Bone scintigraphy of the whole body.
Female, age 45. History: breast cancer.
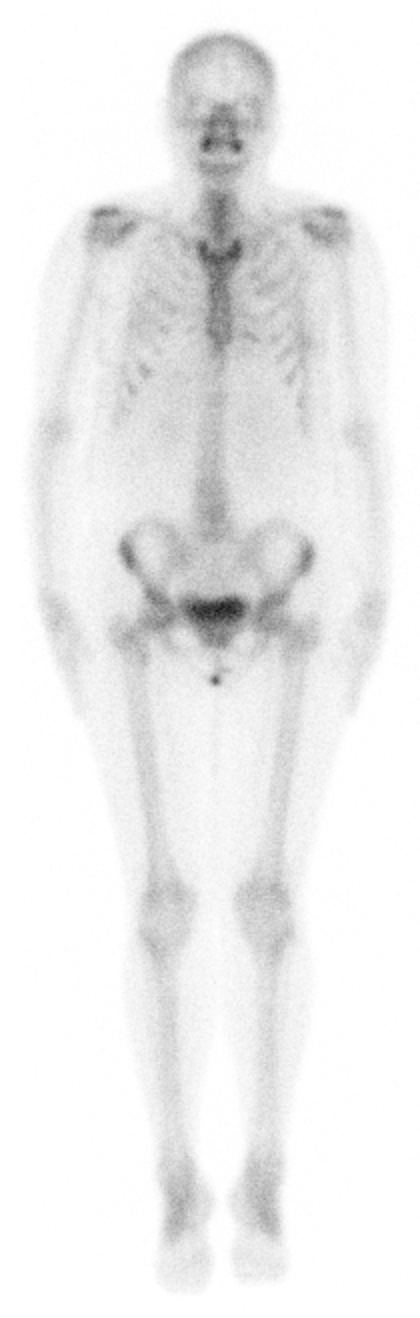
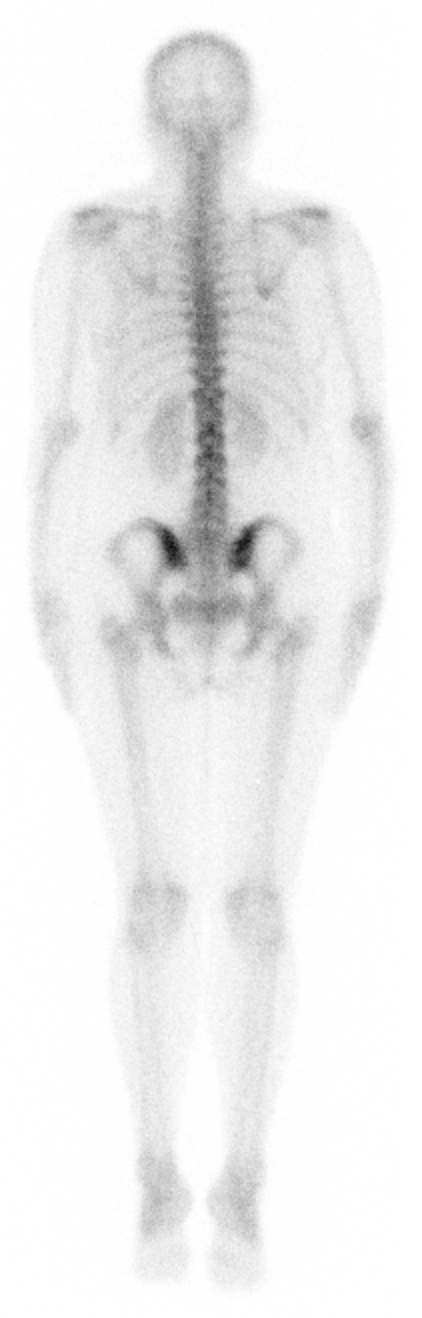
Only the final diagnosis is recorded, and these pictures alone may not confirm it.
{"views": ["anterior", "posterior"], "diagnosis": "no bone metastases"}